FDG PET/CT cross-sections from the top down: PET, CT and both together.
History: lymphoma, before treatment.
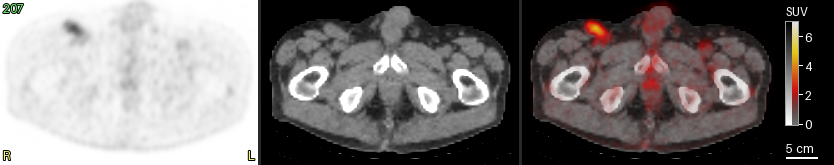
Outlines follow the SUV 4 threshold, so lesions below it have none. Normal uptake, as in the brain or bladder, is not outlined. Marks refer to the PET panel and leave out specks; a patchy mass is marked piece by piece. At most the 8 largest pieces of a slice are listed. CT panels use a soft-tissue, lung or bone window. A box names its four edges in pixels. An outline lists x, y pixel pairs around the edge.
Slice 207, pelvis: tumour in the groin or lower iliac region, on the right, box left=70, top=25, right=78, bottom=33, SUVmax 4.7.
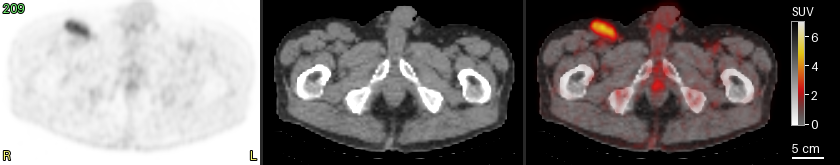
Slice 209, pelvis: tumour in the groin or lower iliac region, on the right, outline [68, 23, 67, 26, 76, 33, 89, 34, 79, 25], SUVmax 5.0.
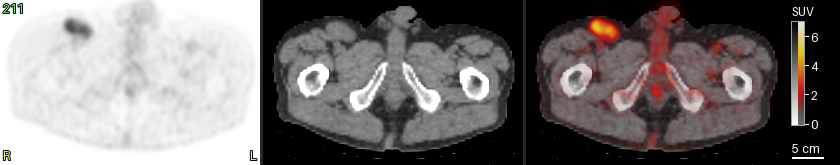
Slice 211, pelvis: tumour in the groin or lower iliac region, on the right, outline [72, 20, 65, 26, 71, 33, 85, 32, 84, 27, 79, 30], SUVmax 5.0.
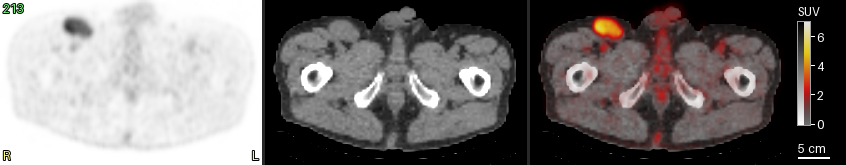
Slice 213, pelvis: tumour in the groin or lower iliac region, on the right, box left=65, top=20, right=90, bottom=35, SUVmax 5.7.
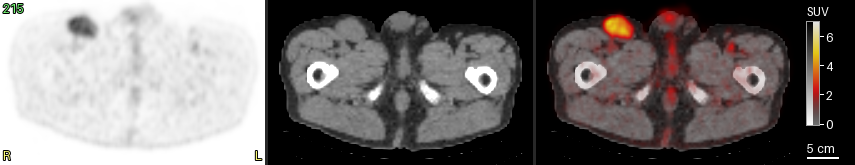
Slice 215, thighs: tumour in the groin or lower iliac region, on the right, outline [76, 18, 70, 21, 71, 30, 86, 35, 94, 34, 87, 25, 83, 26, 82, 17, 78, 20], SUVmax 5.2.
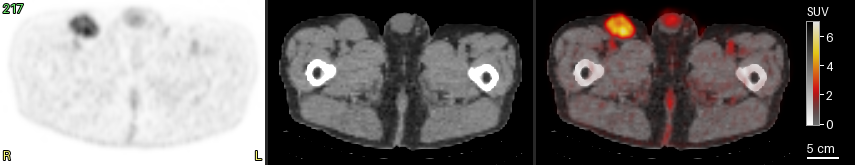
Slice 217, thighs: tumour in the groin or lower iliac region, on the right, outline [84, 17, 87, 24, 84, 26, 77, 20, 72, 21, 72, 26, 83, 35, 92, 35, 95, 26, 85, 17], SUVmax 6.0.
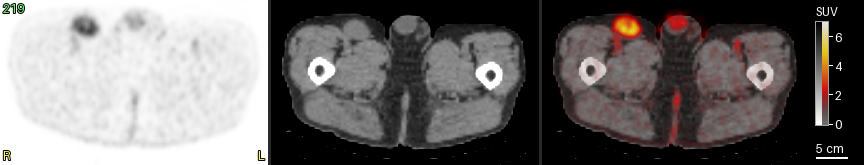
Slice 219, thighs: tumour in the groin or lower iliac region, on the right, box left=75, top=22, right=95, bottom=35, SUVmax 5.4.
These slices show tumour from the pelvis to the thighs, in the groin or lower iliac region, on the right; the highest SUV on them is 6.0.
Histology: follicular lymphoma.